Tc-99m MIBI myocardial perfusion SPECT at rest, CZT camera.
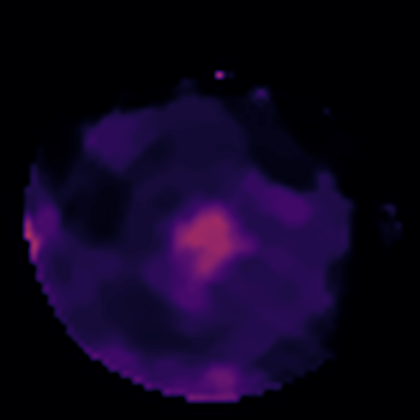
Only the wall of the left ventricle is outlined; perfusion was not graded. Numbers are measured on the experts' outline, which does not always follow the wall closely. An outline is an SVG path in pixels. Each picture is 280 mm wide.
The front of the chest is at the top and the patient's left on the right.
Transaxial slice 1 of 7, from the top down, 12 mm apart.
Wall outline M201 210L225 211L239 237L237 251L222 259L211 275L194 274L191 254L174 247L176 228Z.
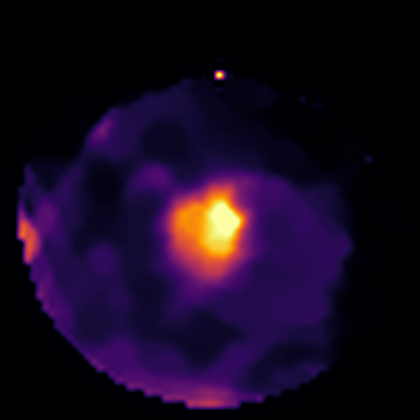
Slice 2.
Wall outline M213 180H236L245 189L251 201V254L218 287H201L168 254L162 219L174 194L194 192Z.
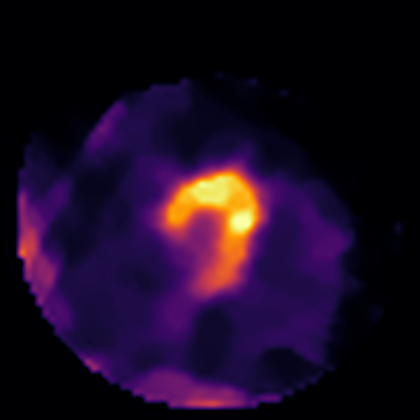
Slice 3.
Wall outline M225 162L243 163L252 178L267 186L269 218L257 231V248L243 281L230 293L195 299L186 290L192 261L152 227L150 213L174 176L194 174L201 168H218Z.
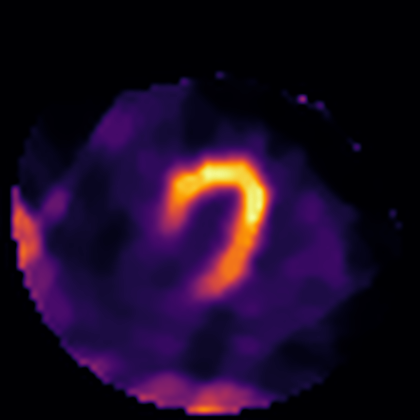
Slice 4.
Wall outline M207 150L255 151L257 164L275 189L269 201V218L263 225V242L251 261V272L233 291L218 299L194 298L192 279L214 257L222 242V231L234 206L233 194L219 191L204 199L176 233H160L156 229L162 177L171 168H188Z.
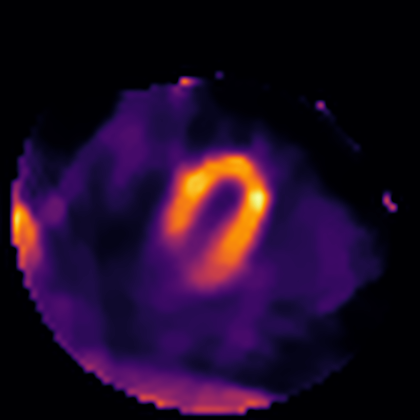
Slice 5.
Wall outline M213 150L255 151L269 177L275 200L257 237L250 273L230 287L207 293L200 287H189L180 278V261L162 242V207L168 200L175 170L188 168Z; cavity M225 186L233 188L239 200L209 231L200 232L198 225L210 201Z.
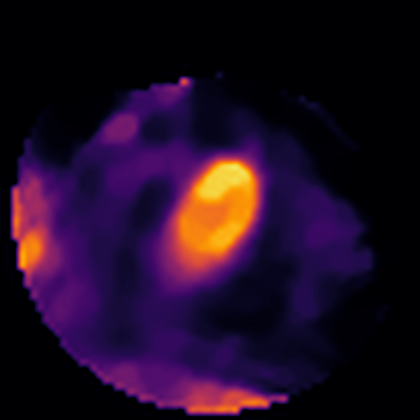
Slice 6.
Wall outline M231 150L249 151L263 171V212L257 219V230L227 267L206 281L177 287L162 272V225L184 190L182 181L186 176L201 162Z.
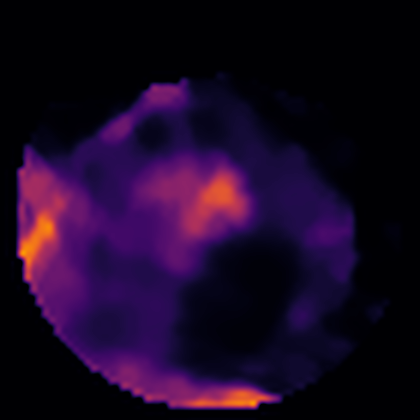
Slice 7.
Wall outline M219 162L227 164L239 177L251 201V212L242 221H231L218 233L188 246L183 257L175 261L168 254L174 242V226L192 212V195L198 188L199 176Z.
Volume of the experts' 3D outline of the wall: 292 mL.